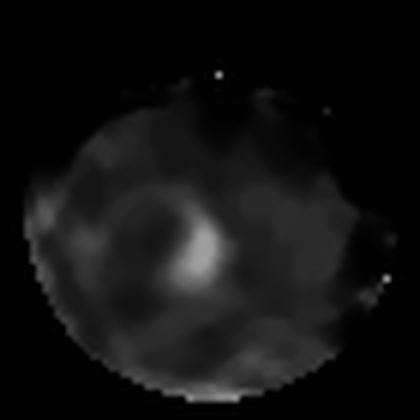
Cardiac SPECT, 99mTc-sestamibi at rest.
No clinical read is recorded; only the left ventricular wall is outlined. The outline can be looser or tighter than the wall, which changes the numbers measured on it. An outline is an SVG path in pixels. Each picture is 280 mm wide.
The front of the chest is at the top and the patient's left on the right.
Transaxial slice 1 of 7, from the top down, 12 mm apart.
Wall outline M195 216H206L219 228L227 243V260L206 293H177L168 284V261L180 248L186 225Z.
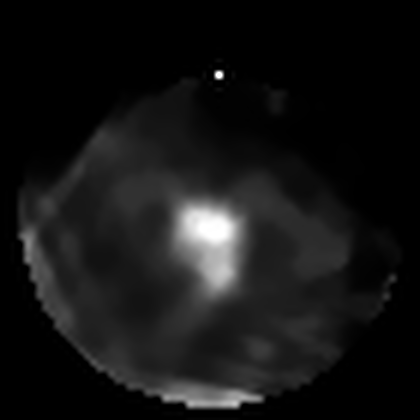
Slice 2.
Wall outline M189 192L230 198L245 219V266L239 273V284L212 305L193 297L192 273L168 254V213Z.
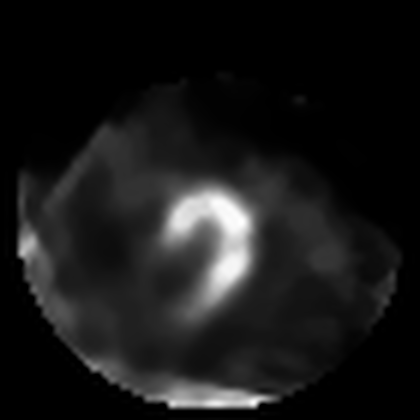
Slice 3.
Wall outline M195 180H218L255 204L257 266L249 281L221 309L200 323H183L174 309L192 290L210 254V244L201 239L194 245H160L156 231L170 198Z.
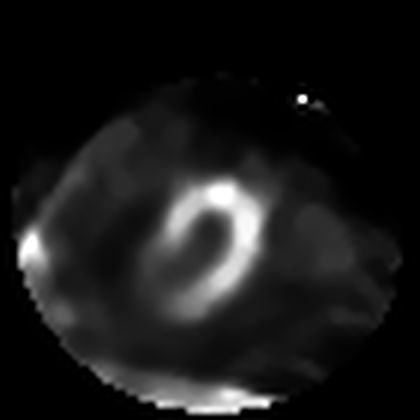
Slice 4.
Wall outline M189 174H230L249 186L261 187L269 201V224L263 231V260L249 281L206 317L183 323L164 311L162 297L197 274L222 242V225L207 215L197 225L189 244H152L168 206V195Z.
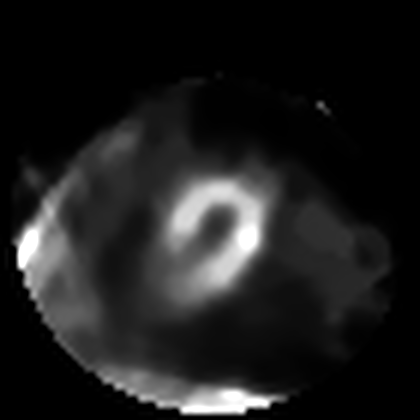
Slice 5.
Wall outline M184 174H242L261 187L269 201V242L261 257L233 291L218 299H207L188 311L171 305L156 290V274L168 265V250L157 243L156 237L174 206V189Z; cavity M214 216L225 217L227 224L208 239L204 231Z.
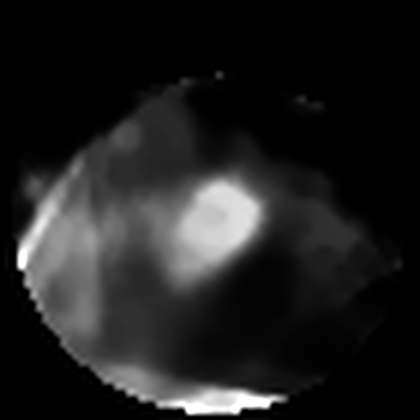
Slice 6.
Wall outline M201 174H236L248 180L269 201V218L261 233L221 273L201 281L188 293H177L156 266V255L174 213L186 200V189Z.
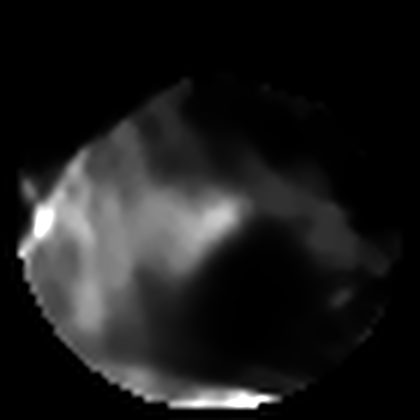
Slice 7.
Wall outline M201 186H224L231 192H242L251 201V212L238 231L228 235L209 255L194 258L187 269H172L168 261L174 254V237L190 226L188 217L192 212L202 208L192 199Z.
Outlined in 3D, the left ventricular wall measures 288 mL.